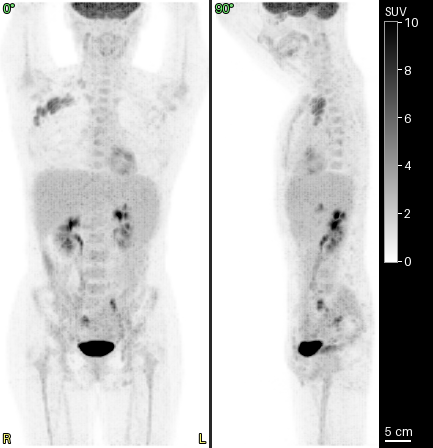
FDG PET, maximum-intensity projections from the front and turned by the angles shown, black at SUV 10.
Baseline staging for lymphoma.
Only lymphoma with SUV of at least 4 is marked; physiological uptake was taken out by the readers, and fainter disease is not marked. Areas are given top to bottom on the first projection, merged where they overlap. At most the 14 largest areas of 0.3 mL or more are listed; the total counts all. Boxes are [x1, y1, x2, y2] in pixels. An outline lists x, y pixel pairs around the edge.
1. Outline [57, 97, 50, 99, 46, 109, 39, 107, 35, 113, 44, 117, 49, 111, 54, 114, 61, 108, 60, 104, 73, 100, 73, 98, 60, 102]: at the level of the chest, on the right, 7.8 mL, SUVmax 7.0.
TMTV 8.0 mL, highest SUV 7.0. The outlined tumour is all above the diaphragm.
Histology: diffuse large B-cell lymphoma.